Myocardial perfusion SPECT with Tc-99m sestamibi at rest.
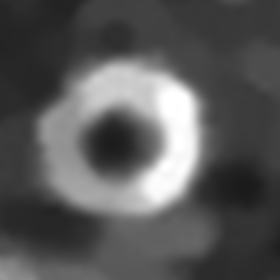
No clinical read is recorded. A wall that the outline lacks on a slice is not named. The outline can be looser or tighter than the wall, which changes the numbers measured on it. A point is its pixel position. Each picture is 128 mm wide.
Apical short-axis slice.
Anterior wall at (x: 127, y: 81), lateral wall at (x: 183, y: 136), inferior wall at (x: 127, y: 199) and septum at (x: 58, y: 136).
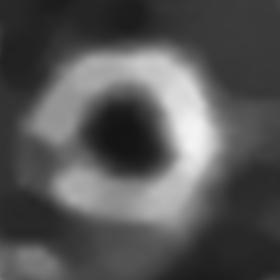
Short axis, mid-ventricle.
Anterior wall at (x: 130, y: 67), lateral wall at (x: 198, y: 139), inferior wall at (x: 130, y: 205) and septum at (x: 51, y: 137).
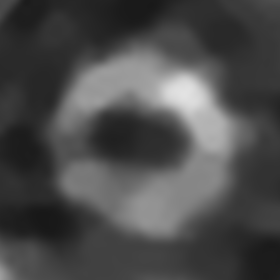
Short axis, basal third.
Anterior wall at (x: 147, y: 76), lateral wall at (x: 215, y: 143) and inferior wall at (x: 148, y: 212).
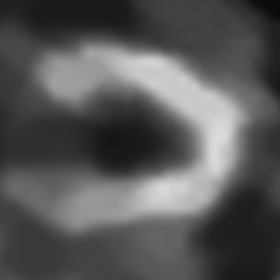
Vertical long axis.
Anterior wall at (x: 124, y: 67), apex at (x: 220, y: 132) and inferior wall at (x: 124, y: 206).
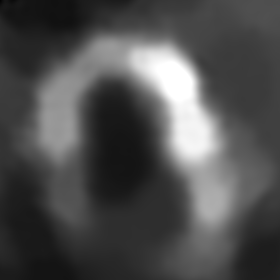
Horizontal long-axis slice.
Apex at (x: 136, y: 58), lateral wall at (x: 198, y: 150) and septum at (x: 51, y: 149).